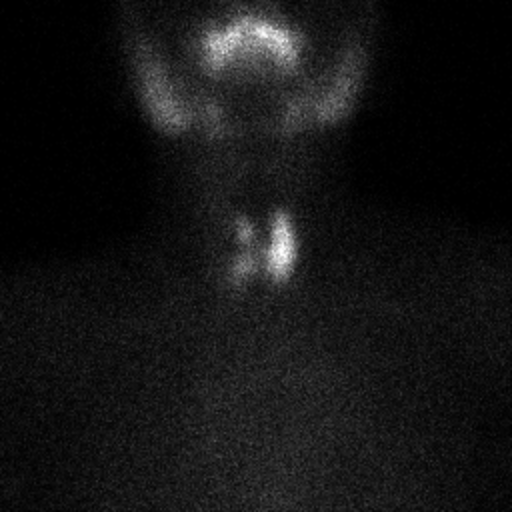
Anterior.
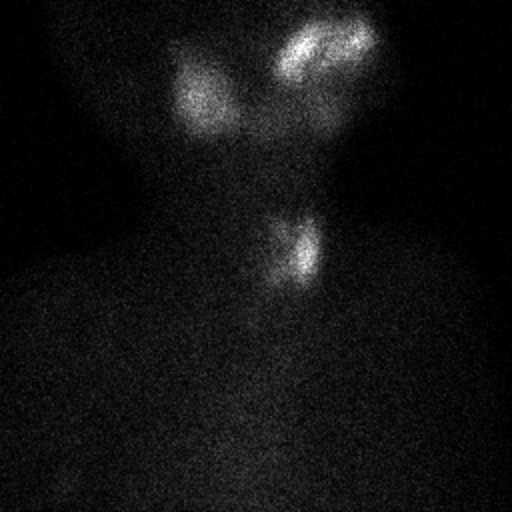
RAO.
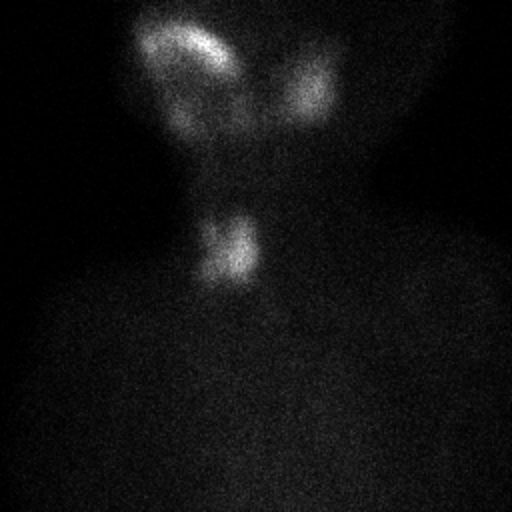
LAO.
Thyroid scintigraphy with Tc-99m pertechnetate.
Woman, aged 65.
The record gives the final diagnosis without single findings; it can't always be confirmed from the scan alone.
Final read: multinodular goiter.